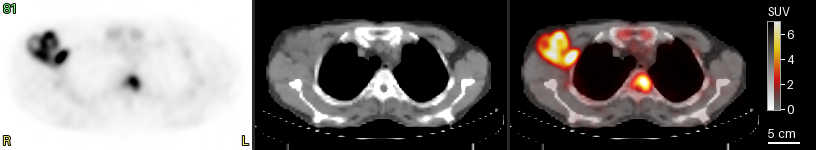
PET/CT with FDG, axial slices, top to bottom.
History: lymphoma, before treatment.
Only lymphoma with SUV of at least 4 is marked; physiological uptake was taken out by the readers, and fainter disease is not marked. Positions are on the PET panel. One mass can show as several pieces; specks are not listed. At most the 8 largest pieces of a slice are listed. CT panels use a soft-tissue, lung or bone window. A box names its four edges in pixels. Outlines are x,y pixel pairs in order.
Slice 81, chest:
- In the axilla, on the right, outline [46,32,37,39,40,46,36,50,30,49,38,60,44,63,62,65,67,57,67,50,60,50,54,55,52,52,57,47,57,38,54,32], SUVmax 12.6
- In bone, on the left, box left=127, top=75, right=140, bottom=90, SUVmax 8.0
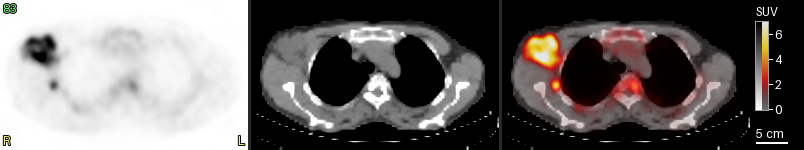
Slice 83, chest: tumour in the axilla, on the right, outline [46,35,43,38,30,38,25,43,28,55,40,65,50,65,55,60,53,50,55,41], SUVmax 9.9.
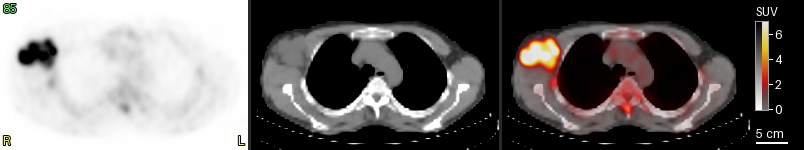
Slice 85, chest: tumour in the axilla, on the right, outline [46,40,31,42,18,53,18,60,23,65,41,63,49,68,58,54,58,49,52,40], SUVmax 13.9.
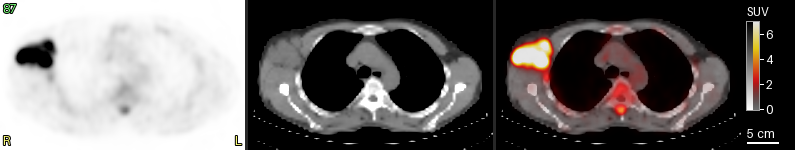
Slice 87, chest: tumour in the axilla, on the right, outline [46,40,38,45,21,47,15,56,17,64,36,65,46,70,51,68,55,46,52,40], SUVmax 13.7.
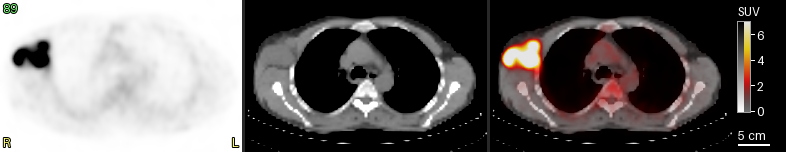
Slice 89, chest: tumour in the axilla, on the right, outline [40,40,34,47,21,47,12,56,12,61,18,67,28,62,39,70,42,67,50,67,50,55,47,54,50,52,50,43,47,40], SUVmax 17.6.
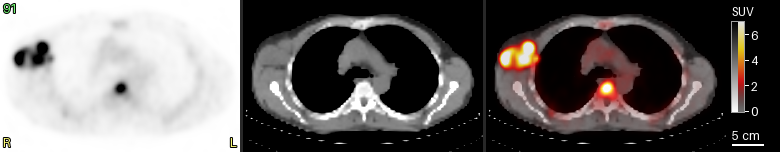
Slice 91, chest:
- In the axilla, on the right, outline [38,42,33,50,29,50,27,47,15,53,15,64,18,67,25,64,27,57,30,59,30,64,33,67,44,65,46,60,52,60,53,60,48,56,50,48,47,42], SUVmax 12.9
- In bone, near the midline, box left=115, top=82, right=128, bottom=95, SUVmax 10.0
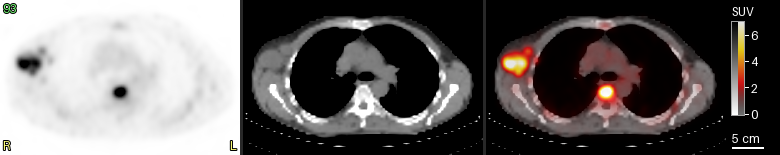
Slice 93, chest:
- In the axilla, on the right, box left=17, top=57, right=40, bottom=75, SUVmax 9.3
- In bone, near the midline, box left=112, top=85, right=128, bottom=98, SUVmax 11.3
These slices show tumour at the level of the chest, mostly in the axilla, on both sides; the highest SUV on them is 17.6.
Histology: DLBCL (diffuse large B-cell lymphoma).